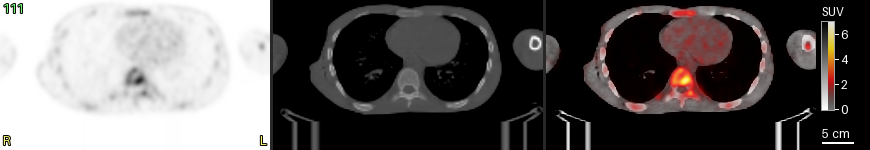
FDG PET/CT cross-sections from the top down: PET, CT and both together.
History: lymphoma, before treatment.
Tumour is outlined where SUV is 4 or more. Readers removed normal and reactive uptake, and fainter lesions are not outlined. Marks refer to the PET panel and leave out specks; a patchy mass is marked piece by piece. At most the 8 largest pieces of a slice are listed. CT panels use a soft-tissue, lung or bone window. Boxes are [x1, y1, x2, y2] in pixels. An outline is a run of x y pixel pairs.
Slice 111, diaphragm: tumour in bone, near the midline, box [135, 77, 144, 84], SUVmax 6.1.
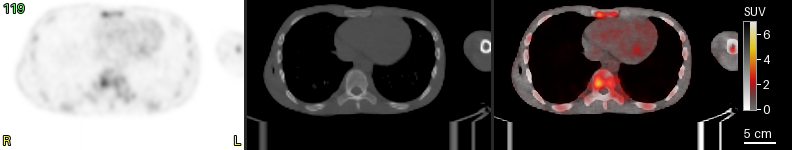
Slice 119, diaphragm: tumour in bone, near the midline, box [102, 81, 106, 85], SUVmax 4.4.
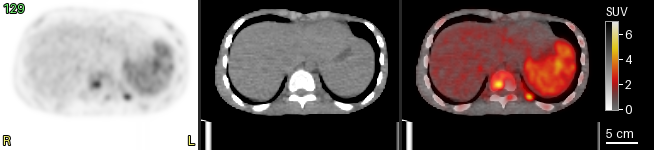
Slice 129, abdomen: tumour on the left, box [125, 96, 130, 99], SUVmax 5.0.
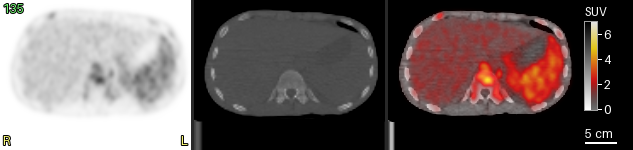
Slice 135, abdomen: tumour in bone, near the midline, box [95, 77, 102, 82], SUVmax 5.0.
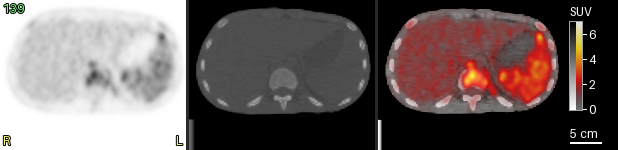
Slice 139, abdomen: tumour in bone, near the midline, box [87, 72, 97, 84], SUVmax 5.3.
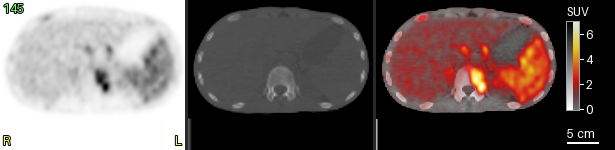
Slice 145, abdomen: tumour in bone, on the left, outline 96 70 96 82 101 85 103 91 106 92 110 89 110 85 106 81 106 74 101 70, SUVmax 7.5.
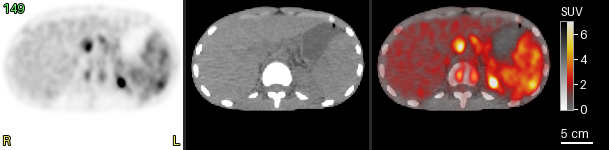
Slice 149, abdomen:
- Near the midline, box [84, 41, 92, 51], SUVmax 7.7
- In the spleen, box [156, 79, 164, 89], SUVmax 6.0
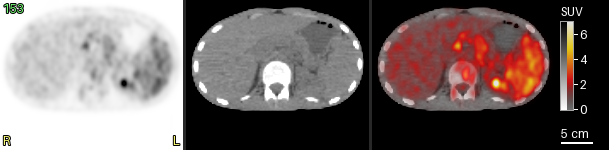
Slice 153, abdomen: tumour in the spleen, box [154, 79, 161, 92], SUVmax 4.8.
These slices show tumour from the diaphragm to the abdomen, mostly in bone and the spleen; the highest SUV on them is 7.7.
Tissue diagnosis: Hodgkin lymphoma.